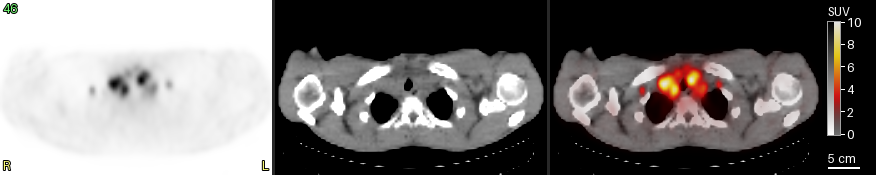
PET/CT with FDG, axial slices, top to bottom.
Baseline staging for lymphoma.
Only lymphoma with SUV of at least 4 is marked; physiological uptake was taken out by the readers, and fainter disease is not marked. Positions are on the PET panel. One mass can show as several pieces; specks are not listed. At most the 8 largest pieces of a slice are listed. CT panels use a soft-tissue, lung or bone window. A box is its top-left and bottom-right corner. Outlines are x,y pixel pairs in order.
Slice 46, lower neck and thoracic inlet:
- On the right, box (107, 75), (130, 98), SUVmax 10.1
- On the left, outline [140,70,137,73,137,84,151,93,155,92,154,85,147,86,150,73,147,70], SUVmax 10.2
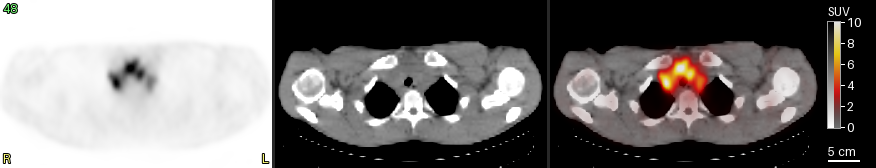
Slice 48, lower neck and thoracic inlet: tumour on both sides of the midline, outline [136,58,126,60,121,70,110,73,110,82,115,90,122,90,129,78,133,78,138,83,143,81,147,89,152,90,155,79,147,73], SUVmax 11.3.
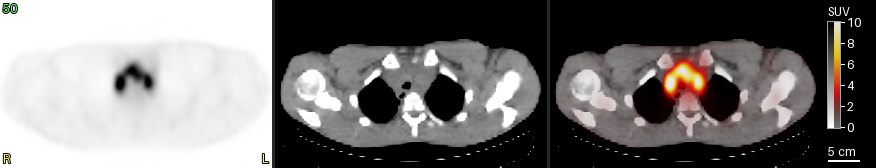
Slice 50, chest: tumour in the mediastinum, on both sides of the midline, outline [128,63,115,76,115,92,122,95,127,90,127,82,130,80,151,94,155,87,152,73,149,73,139,63], SUVmax 12.6.
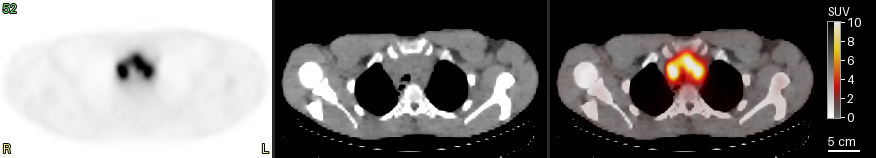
Slice 52, chest: tumour in the mediastinum, on both sides of the midline, outline [133,53,117,64,115,69,117,77,123,83,130,79,130,72,133,70,143,80,152,80,155,77,155,66,142,53], SUVmax 13.1.
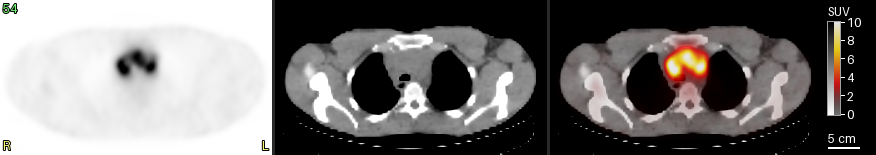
Slice 54, chest: tumour in the mediastinum, on both sides of the midline, outline [134,47,117,58,115,67,117,74,121,78,131,78,132,69,136,68,145,75,154,75,157,72,157,58,154,55,149,55,141,47], SUVmax 11.5.
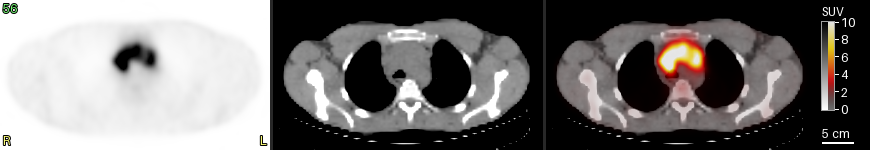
Slice 56, chest: tumour in the mediastinum, on both sides of the midline, outline [137,40,126,42,112,59,117,71,124,75,130,69,131,63,139,63,148,70,154,70,158,66,158,54,149,45], SUVmax 14.0.
These slices show tumour from the thoracic inlet to the chest, mostly in the mediastinum, on both sides; the highest SUV on them is 14.0.
Tissue diagnosis: diffuse large B-cell lymphoma.